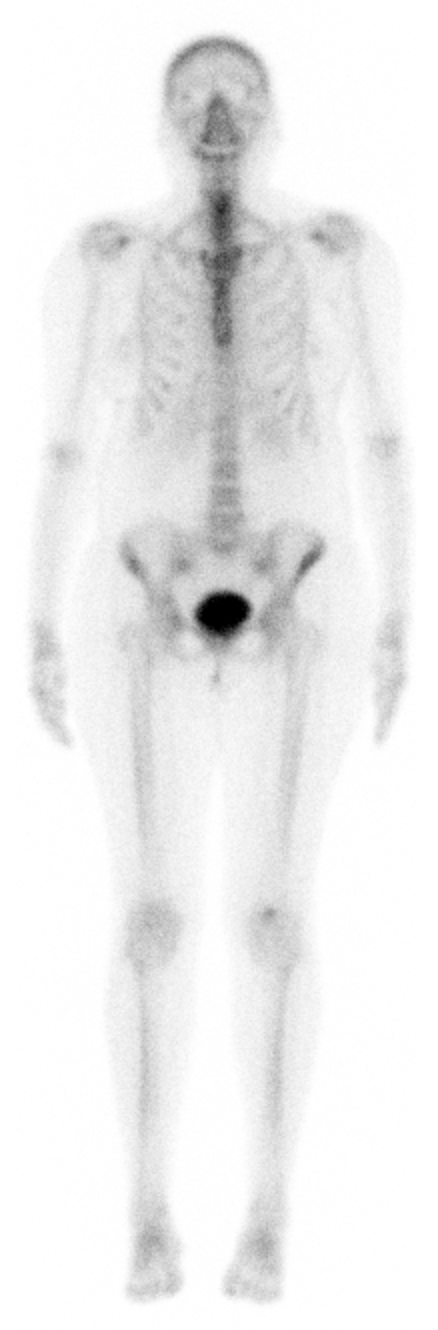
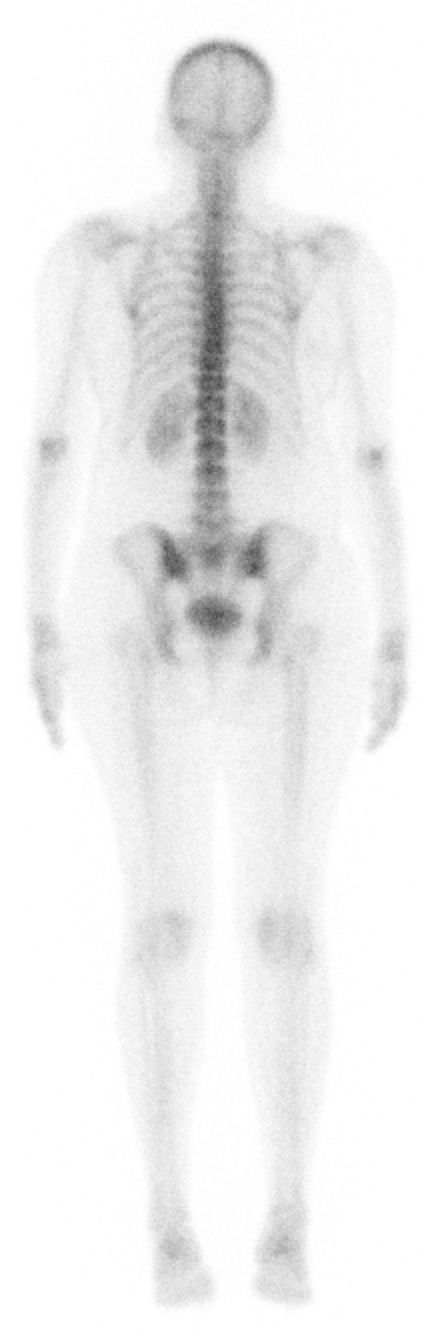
Bone scintigraphy of the whole body.
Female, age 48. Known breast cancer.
Anterior and posterior views.
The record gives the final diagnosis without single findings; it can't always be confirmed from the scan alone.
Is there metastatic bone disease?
No bone metastases.